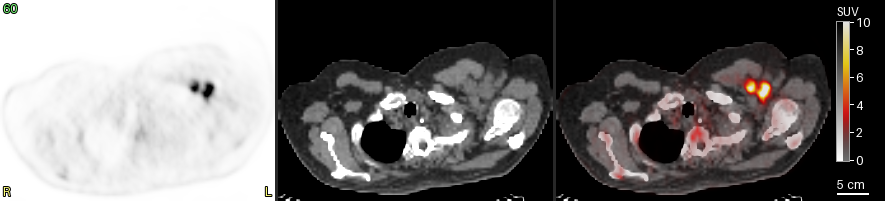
FDG PET/CT cross-sections from the top down: PET, CT and both together.
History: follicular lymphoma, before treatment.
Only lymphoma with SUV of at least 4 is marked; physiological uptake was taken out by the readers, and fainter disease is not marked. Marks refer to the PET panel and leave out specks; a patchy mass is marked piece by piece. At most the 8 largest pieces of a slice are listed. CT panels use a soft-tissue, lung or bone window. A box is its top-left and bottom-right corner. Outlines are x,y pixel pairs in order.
Slice 60, lower neck and thoracic inlet: tumour on the left, outline [192,81,189,89,194,94,200,92,208,102,214,93,214,85,207,81,203,89,199,82], SUVmax 13.7.
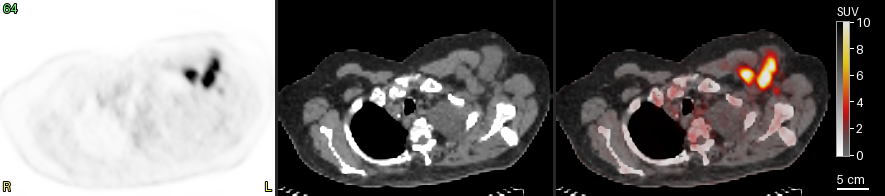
Slice 64, chest:
- On the left, box (183, 69), (199, 84), SUVmax 12.7
- In the axilla, on the left, outline [212,56,201,77,204,89,211,89,214,86,216,76,222,70,219,59], SUVmax 13.1
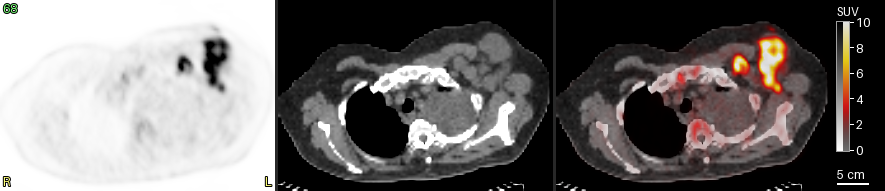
Slice 68, chest:
- On the left, box (178, 56), (194, 74), SUVmax 11.6
- In the axilla, on the left, outline [207,38,204,41,206,81,210,87,215,87,223,93,224,85,219,80,219,70,227,63,229,44,223,38], SUVmax 13.6
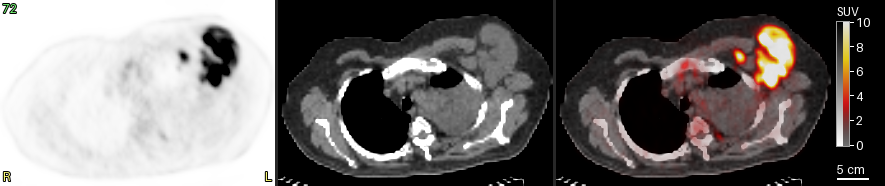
Slice 72, chest:
- On the left, box (178, 51), (188, 64), SUVmax 11.0
- In the axilla, on the left, outline [210,25,201,34,201,40,214,55,210,56,206,51,201,52,201,66,204,69,199,74,199,81,202,84,208,82,214,89,219,89,226,76,232,76,232,70,239,61,237,50,239,46,226,28], SUVmax 22.6
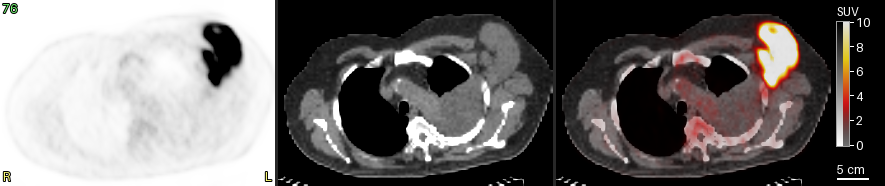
Slice 76, chest: tumour in the axilla, on the left, outline [204,23,201,35,211,47,201,49,201,60,206,68,206,78,212,87,219,89,226,79,232,76,232,70,239,69,242,63,242,41,224,23], SUVmax 23.7.
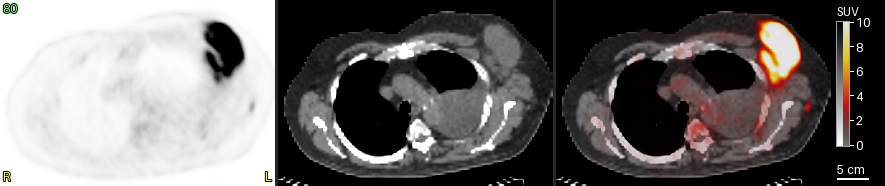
Slice 80, chest: tumour in the axilla, on the left, outline [212,20,210,23,204,23,204,40,214,50,214,52,212,53,208,48,204,51,204,61,209,65,214,81,221,84,226,79,231,79,244,64,244,49,239,36,226,23], SUVmax 19.9.
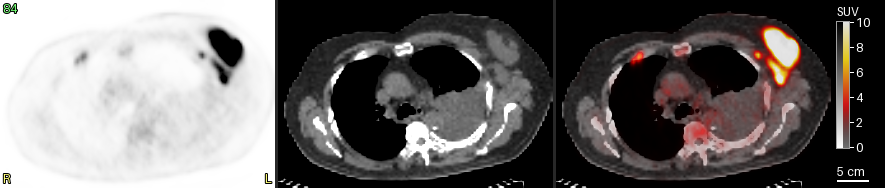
Slice 84, chest:
- On the left, box (199, 51), (204, 58), SUVmax 7.7
- In the axilla, on the left, outline [209,28,206,37,214,53,219,57,218,61,215,58,211,59,211,65,219,75,219,81,226,86,232,78,232,72,242,63,244,46,239,38,231,36,224,28], SUVmax 21.5
These slices show tumour from the thoracic inlet to the chest, mostly in the axilla, on the left; the highest SUV on them is 23.7.